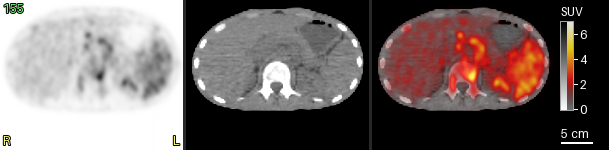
FDG PET/CT cross-sections from the top down: PET, CT and both together.
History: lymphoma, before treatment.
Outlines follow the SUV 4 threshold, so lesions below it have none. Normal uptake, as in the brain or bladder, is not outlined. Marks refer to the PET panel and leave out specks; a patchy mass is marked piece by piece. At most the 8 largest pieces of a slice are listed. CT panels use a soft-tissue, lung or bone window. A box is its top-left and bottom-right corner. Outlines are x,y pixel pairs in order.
Slice 155, abdomen:
- In bone, on the left, box (96, 72), (103, 80), SUVmax 6.1
- In the spleen, box (147, 82), (157, 92), SUVmax 4.4
- In the spleen, box (157, 55), (162, 60), SUVmax 4.2
- In the spleen, box (159, 79), (164, 84), SUVmax 4.4
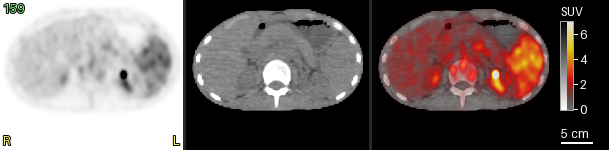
Slice 159, abdomen:
- On the left, box (142, 60), (156, 70), SUVmax 4.9
- On the left, box (144, 50), (149, 55), SUVmax 4.7
- On the left, box (157, 53), (169, 67), SUVmax 5.0
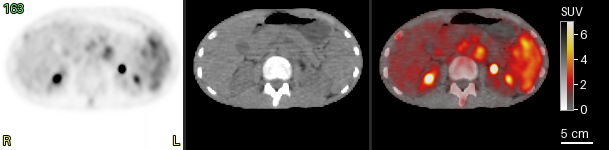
Slice 163, abdomen:
- On the left, box (106, 48), (111, 56), SUVmax 4.8
- On the left, box (151, 39), (157, 51), SUVmax 5.3
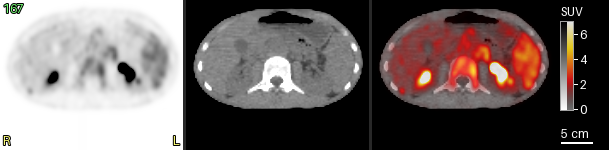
Slice 167, abdomen: tumour on the left, box (113, 50), (116, 58), SUVmax 4.2.
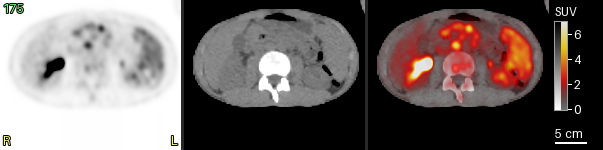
Slice 175, abdomen:
- Near the midline, box (85, 43), (92, 48), SUVmax 6.0
- On the left, box (99, 26), (104, 31), SUVmax 6.0
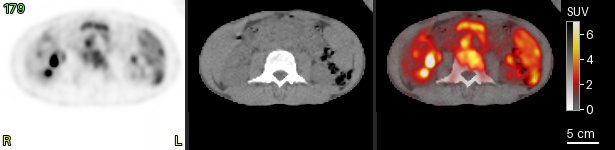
Slice 179, abdomen:
- Near the midline, outline [88,22,82,26,82,29,93,26,96,29,103,29,108,31,108,28,103,24,92,24], SUVmax 5.4
- Near the midline, box (86, 39), (93, 48), SUVmax 6.2
- In bone, near the midline, box (91, 51), (104, 67), SUVmax 5.5
- On the left, box (156, 72), (163, 84), SUVmax 5.4
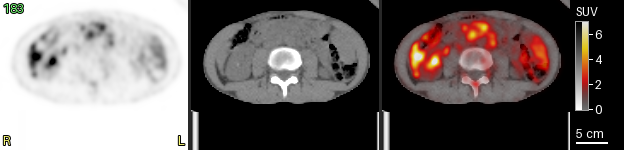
Slice 183, abdomen:
- Near the midline, box (87, 31), (94, 38), SUVmax 5.3
- On the left, box (97, 24), (104, 31), SUVmax 5.6
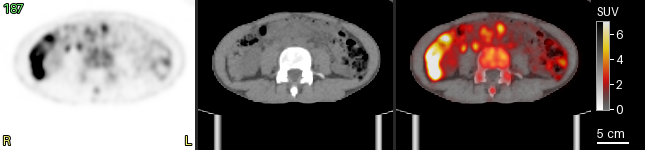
Slice 187, abdomen:
- On the right, box (77, 44), (82, 49), SUVmax 5.0
- On the left, box (103, 26), (108, 32), SUVmax 5.8
These slices show tumour at the level of the abdomen, partly in bone, on both sides; the highest SUV on them is 6.2.
Histology: Hodgkin lymphoma.